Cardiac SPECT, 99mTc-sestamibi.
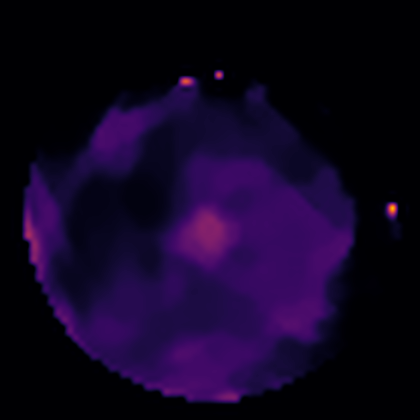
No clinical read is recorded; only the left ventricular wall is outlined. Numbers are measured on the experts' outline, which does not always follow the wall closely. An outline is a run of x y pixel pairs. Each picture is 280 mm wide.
The front of the chest is at the top and the patient's left on the right.
Transaxial slice 1 of 7, from the top down, 12 mm apart.
Wall outline 201 210 218 210 233 225 217 257 196 257 180 241 181 224.
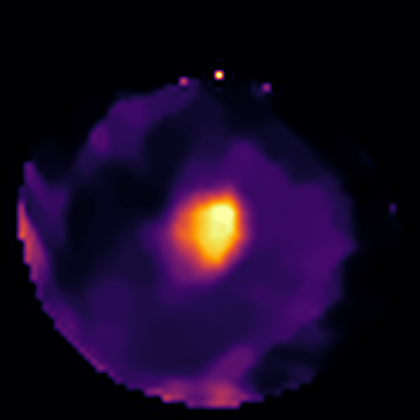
Slice 2.
Wall outline 219 180 236 186 245 195 251 207 251 242 243 257 218 281 184 281 162 242 162 219 175 200 192 188 212 186.
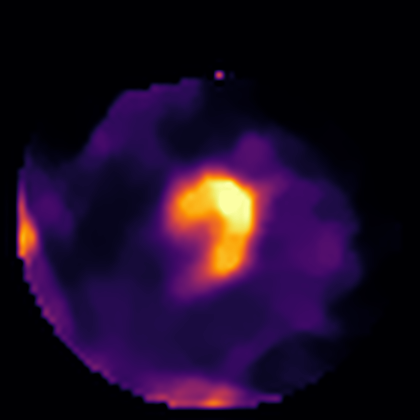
Slice 3.
Wall outline 207 162 224 162 261 180 271 180 275 194 269 201 269 218 263 225 257 260 250 273 224 287 190 293 186 289 186 267 192 256 162 230 162 201 186 170 200 168.
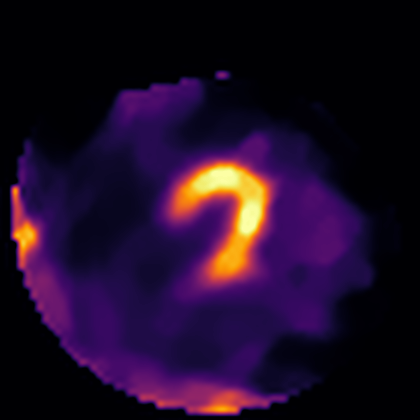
Slice 4.
Wall outline 213 156 242 156 275 178 269 236 257 249 257 266 230 287 201 287 194 280 198 261 220 232 221 212 207 209 194 221 166 221 162 217 162 201 175 176 195 162 206 162.
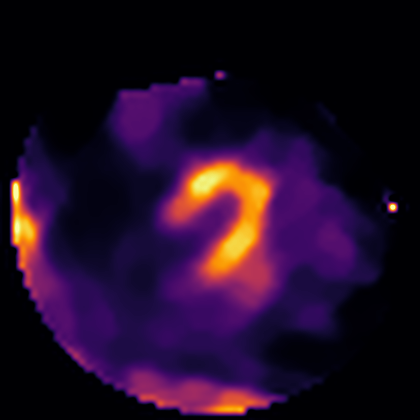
Slice 5.
Wall outline 213 156 242 156 261 168 272 168 281 177 281 188 269 201 269 224 257 243 255 269 230 287 195 287 186 273 200 246 222 224 226 211 211 205 197 225 177 233 162 218 162 202 173 195 186 164 206 162.
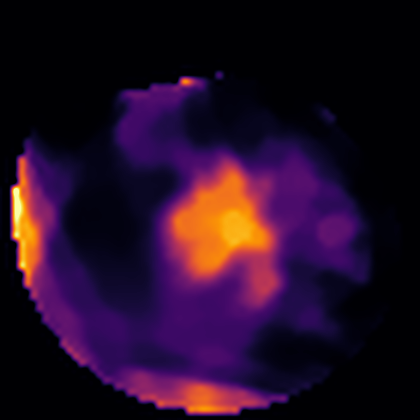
Slice 6.
Wall outline 225 156 236 156 255 174 273 175 275 188 263 201 263 218 257 225 251 254 238 273 225 275 212 287 184 287 162 248 162 208 190 185 198 170.
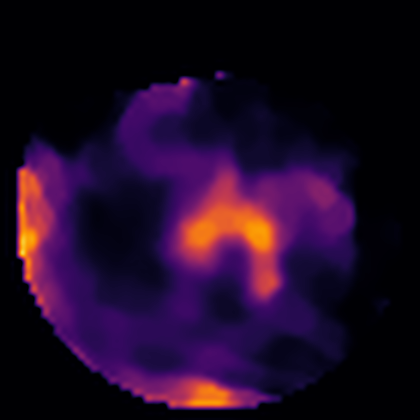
Slice 7.
Wall outline 229 164 233 166 231 244 218 246 215 260 206 269 189 269 174 254 174 226 192 212 199 188 214 190.
Volume of the experts' 3D outline of the wall: 282 mL.